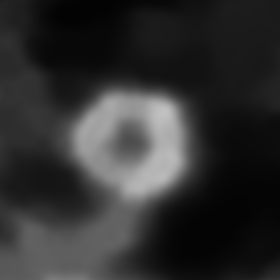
Tc-99m MIBI myocardial perfusion SPECT at rest, CZT camera.
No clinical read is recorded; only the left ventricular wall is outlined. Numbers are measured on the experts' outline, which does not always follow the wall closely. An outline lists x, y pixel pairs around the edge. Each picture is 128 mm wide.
On short-axis slices the anterior wall is at the top and the septum on the left; the apex points right on the vertical and up on the horizontal long axis.
Short axis, apical third.
Wall outline [107, 94, 161, 96, 184, 111, 183, 132, 189, 160, 170, 190, 155, 195, 148, 203, 118, 203, 104, 185, 83, 169, 73, 146, 72, 133, 81, 114]; cavity [130, 126, 136, 130, 141, 147, 136, 154, 122, 155, 117, 148].
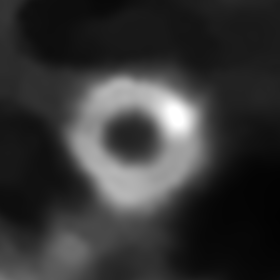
Mid-ventricular short-axis slice.
Wall outline [115, 75, 164, 78, 194, 97, 204, 115, 200, 136, 205, 160, 179, 188, 147, 212, 132, 212, 119, 203, 102, 201, 86, 168, 76, 160, 65, 139, 77, 120, 77, 105, 85, 90]; cavity [122, 114, 143, 116, 156, 129, 156, 150, 145, 163, 120, 161, 101, 139, 109, 120].
Mean counts as a share of the ventricle's peak: anterior wall 61%, lateral wall 61%, inferior wall 61% and septum 56%.
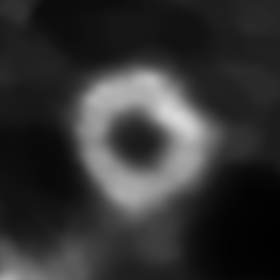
Basal short-axis slice.
Wall outline [137, 65, 149, 65, 169, 77, 204, 116, 211, 129, 210, 156, 176, 198, 153, 210, 130, 212, 103, 196, 87, 168, 76, 126, 81, 120, 79, 104, 87, 90, 104, 75, 127, 74]; cavity [126, 113, 147, 115, 166, 136, 165, 148, 149, 170, 141, 171, 120, 160, 107, 141, 112, 126].
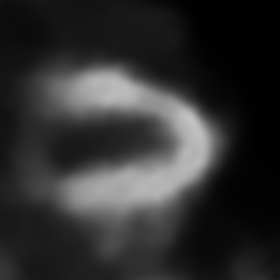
Vertical long axis.
Wall outline [93, 66, 115, 68, 176, 97, 206, 123, 215, 144, 209, 161, 201, 176, 185, 185, 172, 202, 160, 207, 146, 205, 122, 214, 86, 212, 61, 201, 60, 182, 75, 173, 92, 174, 115, 163, 130, 165, 170, 149, 154, 116, 106, 110, 82, 116, 61, 105, 55, 94, 58, 83].
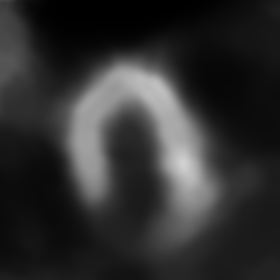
Horizontal long axis.
Wall outline [121, 62, 167, 74, 173, 94, 201, 133, 200, 144, 215, 200, 187, 227, 172, 212, 168, 179, 156, 160, 158, 135, 133, 105, 124, 108, 101, 132, 100, 148, 106, 159, 102, 195, 92, 198, 75, 176, 75, 162, 65, 148, 72, 132, 73, 108, 91, 82].
Outlined in 3D, the left ventricular wall measures 133 mL.